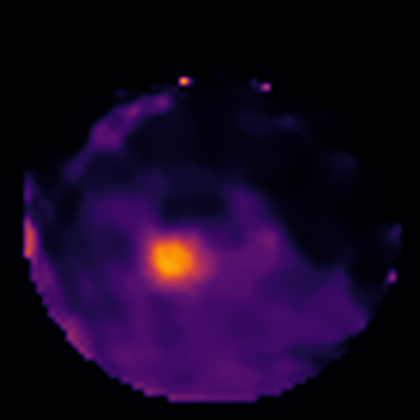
Tc-99m MIBI myocardial perfusion SPECT, CZT camera.
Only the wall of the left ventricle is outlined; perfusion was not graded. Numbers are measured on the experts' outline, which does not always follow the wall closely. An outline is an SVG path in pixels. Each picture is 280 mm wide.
The front of the chest is at the top and the patient's left on the right.
Transaxial slice 1 of 6, from the top down, 12 mm apart.
Wall outline M153 234H182L197 242L209 261L207 275L188 287L156 285L144 266V243Z.
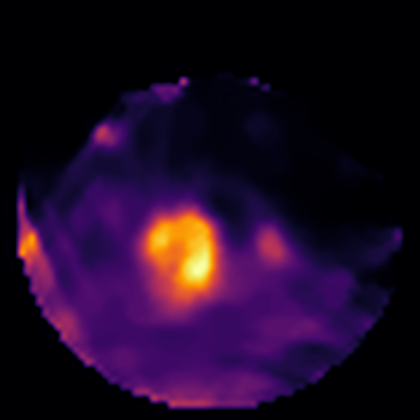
Slice 2.
Wall outline M183 204H194L215 225V236L221 243V290L212 299H201L182 311H171L150 284V273L138 254V243L144 236V225L156 212L176 210Z.
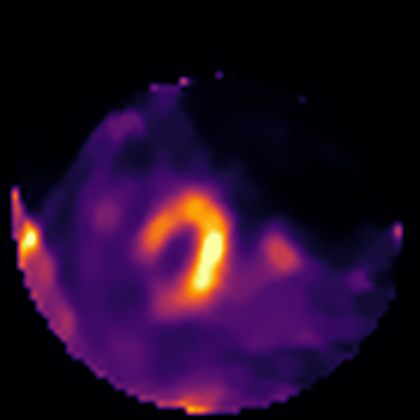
Slice 3.
Wall outline M177 192H206L225 210L233 225V266L227 273V284L219 299L200 311H166L162 307L163 290L173 285L192 254L191 230L180 229L152 257L138 248V237L146 222Z.
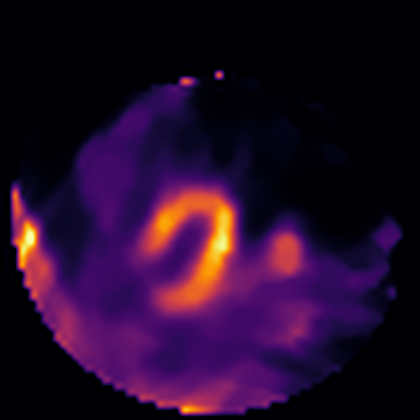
Slice 4.
Wall outline M189 186L218 192L233 207V260L227 267V284L209 303L194 311H165L156 297L185 279L204 248L210 225L195 215L169 240L165 250L152 257L144 253V231L158 204L171 192H182Z.
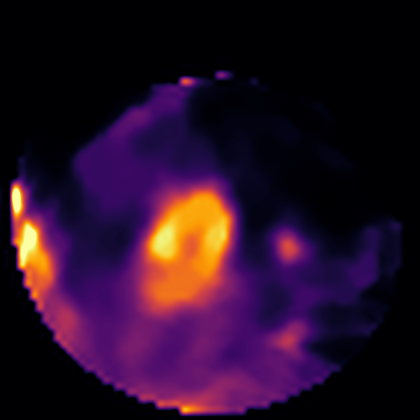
Slice 5.
Wall outline M189 186H212L233 213L227 284L209 303L194 311L153 317L138 296L144 237L156 218L158 204L171 192H182Z.
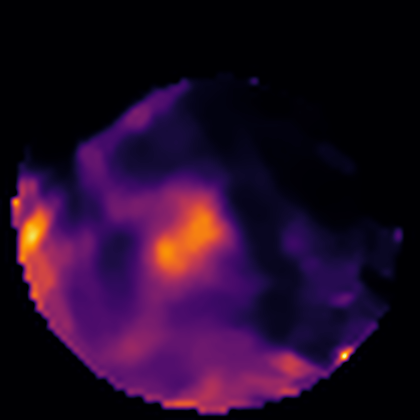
Slice 6.
Wall outline M183 192L209 194L215 201V212L227 225V236L219 251L194 275L182 281H159L146 262L150 243L168 224L174 201Z.
Outlined in 3D, the left ventricular wall measures 204 mL.